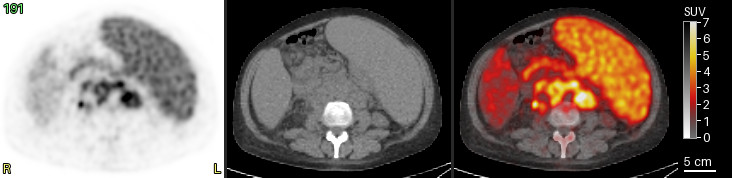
FDG PET/CT cross-sections from the top down: PET, CT and both together.
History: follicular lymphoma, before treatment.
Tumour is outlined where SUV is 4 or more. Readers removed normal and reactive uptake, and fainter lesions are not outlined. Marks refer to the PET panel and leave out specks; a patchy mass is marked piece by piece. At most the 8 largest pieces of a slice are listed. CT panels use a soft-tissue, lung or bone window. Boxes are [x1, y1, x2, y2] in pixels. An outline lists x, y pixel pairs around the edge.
Slice 191, abdomen:
- Mainly on the left, crossing the midline, outline [102, 80, 94, 86, 94, 92, 99, 97, 97, 104, 106, 101, 110, 91, 118, 89, 121, 92, 121, 104, 127, 108, 138, 108, 142, 104, 139, 95, 135, 91, 128, 91, 125, 88, 125, 83, 122, 80, 117, 80, 110, 84], SUVmax 8.7
- On the left, outline [119, 27, 118, 32, 120, 34, 120, 38, 113, 39, 113, 43, 126, 48, 127, 44, 123, 40, 125, 33, 122, 30, 123, 28], SUVmax 5.1
- On the left, box [120, 50, 133, 63], SUVmax 4.7
- On the left, outline [137, 48, 135, 56, 137, 58, 130, 67, 125, 69, 127, 75, 139, 71, 139, 66, 142, 63, 140, 54, 143, 53, 140, 48], SUVmax 5.0
- On the left, box [130, 34, 139, 46], SUVmax 4.7
- On the left, outline [147, 52, 145, 63, 147, 65, 144, 72, 148, 74, 152, 71, 157, 75, 162, 67, 162, 58, 158, 58, 157, 62, 153, 64, 152, 58], SUVmax 5.1
- On the left, outline [151, 75, 149, 80, 154, 87, 165, 84, 168, 87, 165, 94, 156, 89, 154, 91, 154, 96, 160, 98, 161, 97, 161, 106, 166, 109, 166, 111, 175, 111, 181, 119, 181, 118, 181, 110, 176, 110, 174, 108, 173, 102, 169, 97, 172, 96, 176, 99, 179, 94, 183, 99, 181, 104, 185, 104, 188, 100, 186, 98, 186, 90, 189, 89, 191, 92, 195, 92, 193, 84, 188, 84, 185, 89, 179, 92, 171, 86, 171, 79, 167, 77, 162, 79, 157, 75], SUVmax 5.4
- On the left, outline [164, 48, 164, 56, 166, 58, 168, 58, 169, 59, 169, 61, 171, 63, 171, 67, 174, 67, 176, 65, 176, 63, 175, 63, 174, 62, 177, 60, 179, 60, 180, 61, 180, 64, 181, 64, 181, 60, 180, 59, 180, 56, 178, 54, 178, 53, 176, 53, 176, 54, 175, 55, 174, 55, 173, 56, 172, 56, 169, 53, 169, 51, 168, 50, 168, 49, 167, 48], SUVmax 4.4
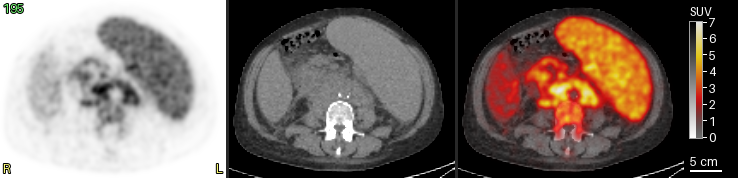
Slice 195, abdomen:
- On the right, box [77, 72, 89, 80], SUVmax 4.9
- On both sides of the midline, outline [115, 80, 114, 82, 105, 82, 103, 84, 96, 84, 92, 86, 91, 92, 98, 98, 94, 104, 96, 106, 102, 101, 109, 101, 110, 97, 108, 95, 108, 92, 116, 86, 123, 92, 123, 104, 131, 103, 137, 106, 140, 101, 139, 96, 130, 86, 130, 84, 125, 84, 121, 80], SUVmax 7.3
- On the left, outline [143, 35, 137, 38, 132, 36, 129, 39, 128, 39, 126, 36, 121, 41, 118, 36, 110, 36, 108, 38, 108, 43, 112, 48, 115, 48, 118, 51, 118, 53, 125, 56, 123, 53, 123, 48, 129, 45, 142, 46, 146, 42, 146, 38], SUVmax 4.9
- On the left, box [118, 24, 128, 31], SUVmax 4.4
- On the left, outline [151, 36, 149, 43, 144, 46, 141, 51, 134, 50, 130, 53, 130, 58, 133, 61, 127, 65, 127, 70, 132, 72, 135, 77, 144, 80, 142, 69, 137, 59, 139, 58, 144, 61, 146, 54, 144, 52, 147, 51, 149, 53, 149, 57, 147, 63, 151, 65, 149, 68, 152, 72, 146, 79, 147, 87, 156, 96, 161, 96, 161, 91, 154, 88, 157, 86, 160, 86, 166, 89, 170, 85, 170, 81, 175, 76, 176, 70, 173, 67, 173, 64, 168, 60, 160, 58, 156, 63, 154, 60, 153, 54, 156, 51, 164, 51, 166, 48, 161, 43, 163, 38, 161, 36], SUVmax 6.0
- On the left, box [132, 24, 144, 33], SUVmax 4.4
- On the left, box [159, 94, 168, 110], SUVmax 4.9
- On the left, box [171, 105, 187, 118], SUVmax 4.9
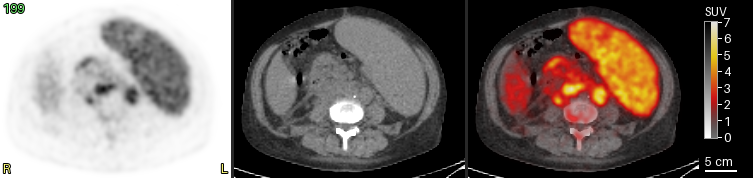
Slice 199, abdomen:
- On the right, box [87, 98, 92, 103], SUVmax 4.9
- On the right, box [96, 84, 115, 94], SUVmax 6.6
- Near the midline, box [104, 36, 110, 41], SUVmax 4.3
- Near the midline, box [108, 22, 116, 31], SUVmax 4.6
- Near the midline, box [111, 38, 118, 43], SUVmax 4.2
- On the left, box [123, 29, 132, 36], SUVmax 4.5
- On the left, outline [145, 33, 145, 37, 142, 40, 144, 44, 141, 51, 136, 46, 131, 48, 130, 41, 124, 39, 127, 46, 123, 54, 132, 61, 133, 73, 135, 75, 140, 74, 140, 65, 147, 68, 149, 72, 152, 72, 147, 63, 153, 57, 154, 58, 155, 74, 164, 68, 163, 64, 165, 62, 168, 65, 169, 74, 163, 77, 163, 82, 173, 82, 177, 76, 181, 81, 173, 89, 161, 84, 162, 90, 159, 91, 159, 82, 153, 80, 149, 74, 142, 76, 142, 84, 151, 87, 147, 89, 147, 94, 152, 97, 155, 103, 159, 106, 165, 106, 169, 111, 176, 111, 188, 97, 188, 91, 183, 94, 180, 91, 183, 87, 185, 87, 183, 78, 187, 74, 181, 67, 180, 62, 176, 63, 171, 60, 176, 58, 171, 48, 164, 43, 159, 43, 158, 50, 151, 40, 154, 36, 151, 33], SUVmax 5.5
- On the left, box [125, 89, 137, 104], SUVmax 5.8
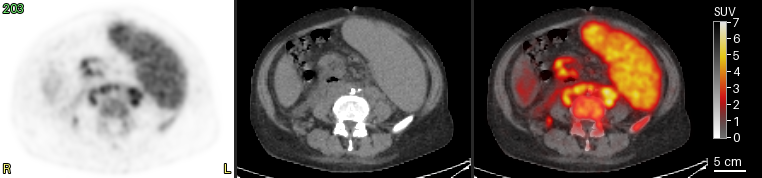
Slice 203, abdomen:
- On the right, box [89, 91, 96, 104], SUVmax 5.2
- On the right, box [99, 86, 111, 94], SUVmax 5.5
- Near the midline, box [111, 26, 130, 48], SUVmax 5.2
- On the left, box [128, 87, 142, 106], SUVmax 6.3
- On the left, outline [139, 39, 138, 44, 139, 45, 134, 46, 130, 51, 133, 59, 152, 59, 149, 62, 142, 63, 143, 68, 147, 69, 140, 74, 140, 78, 145, 85, 145, 90, 156, 96, 159, 103, 164, 104, 167, 98, 169, 100, 171, 106, 176, 106, 179, 97, 181, 96, 181, 91, 174, 78, 178, 73, 176, 62, 171, 61, 169, 51, 167, 53, 164, 48, 160, 51, 157, 50, 159, 43, 157, 41, 151, 39, 152, 43, 147, 50, 144, 45, 147, 41], SUVmax 5.4
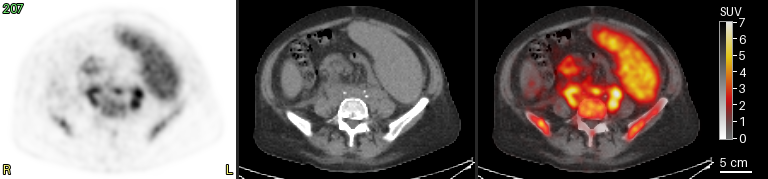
Slice 207, pelvis:
- On the right, outline [91, 87, 86, 93, 91, 102, 97, 107, 98, 107, 94, 95, 99, 94, 101, 89, 99, 87], SUVmax 6.0
- Near the midline, box [115, 89, 121, 94], SUVmax 5.7
- On the left, outline [123, 34, 123, 41, 125, 43, 127, 43, 133, 49, 142, 49, 142, 45, 137, 38, 132, 38, 128, 41, 127, 35], SUVmax 5.4
- On the left, box [130, 87, 144, 109], SUVmax 7.3
- On the left, outline [146, 50, 152, 50, 158, 64, 162, 64, 164, 62, 168, 64, 176, 74, 176, 80, 178, 80, 172, 90, 174, 94, 168, 94, 164, 98, 160, 96, 160, 94, 148, 82, 150, 74, 144, 72, 146, 58, 142, 56], SUVmax 5.4
- On the left, box [157, 53, 162, 60], SUVmax 4.4
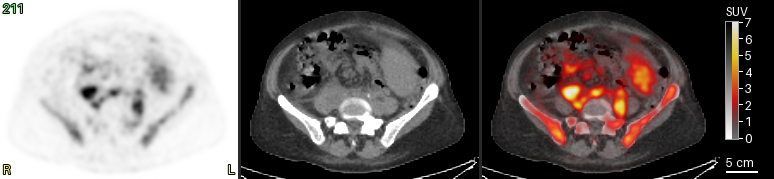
Slice 211, pelvis:
- On the right, box [80, 87, 98, 101], SUVmax 7.4
- On the right, box [92, 102, 99, 107], SUVmax 5.2
- Near the midline, box [110, 90, 118, 95], SUVmax 6.1
- On the left, box [134, 99, 142, 114], SUVmax 6.0
- On the left, box [156, 72, 159, 82], SUVmax 4.3
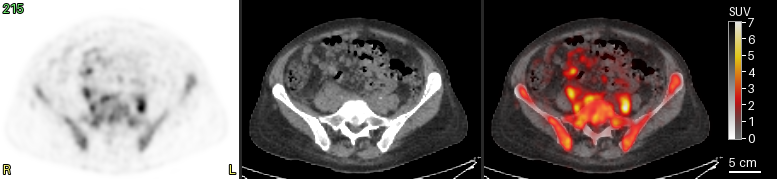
Slice 215, pelvis:
- On the right, box [84, 89, 90, 99], SUVmax 5.6
- On the right, box [90, 106, 96, 112], SUVmax 5.3
- On the right, box [101, 95, 109, 102], SUVmax 5.2
- On the left, box [137, 99, 145, 113], SUVmax 7.4
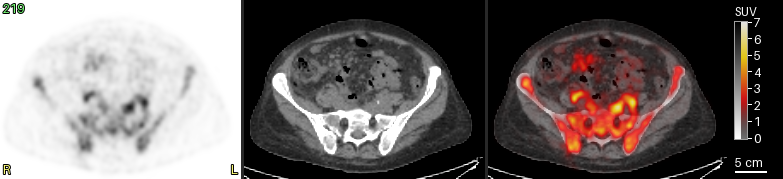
Slice 219, pelvis:
- On the right, box [84, 92, 94, 101], SUVmax 5.4
- On the left, box [140, 98, 147, 107], SUVmax 5.9
These slices show tumour from the abdomen to the pelvis, on both sides; the highest SUV on them is 8.7.